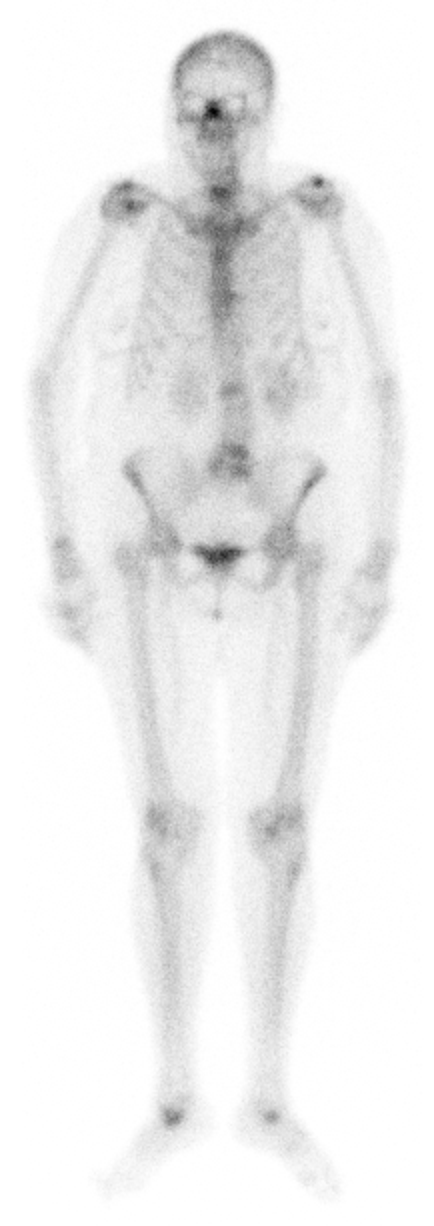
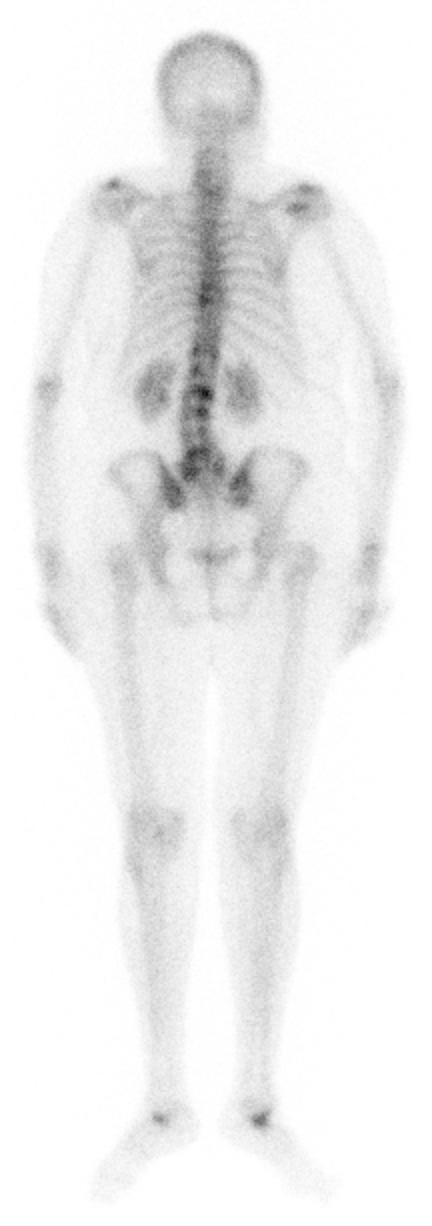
Planar whole-body bone scan, 99mTc-MDP.
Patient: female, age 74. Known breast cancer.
Anterior and posterior views.
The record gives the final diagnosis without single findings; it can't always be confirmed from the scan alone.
Conclusion: no bone metastases.